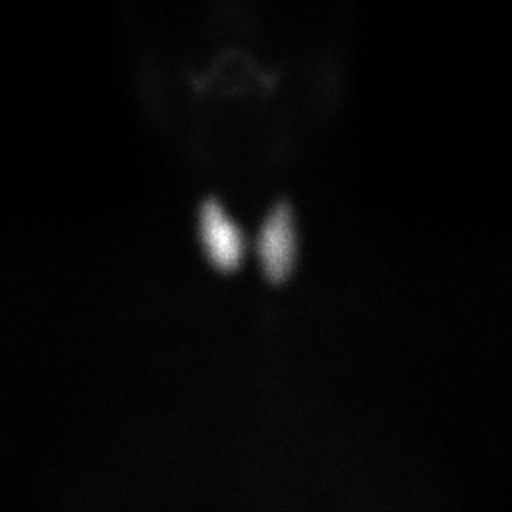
Anterior projection.
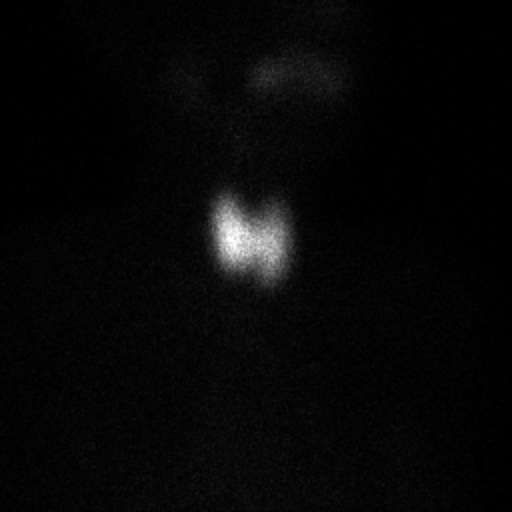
Right anterior oblique (RAO) projection.
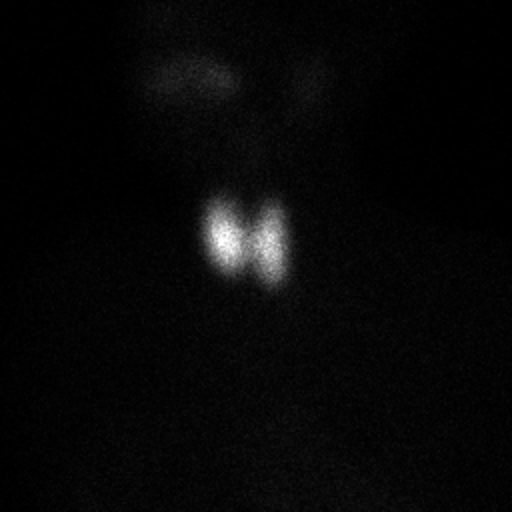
Left anterior oblique (LAO) projection.
Tc-99m pertechnetate thyroid scan.
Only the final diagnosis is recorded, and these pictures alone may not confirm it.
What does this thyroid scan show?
Diffuse goiter.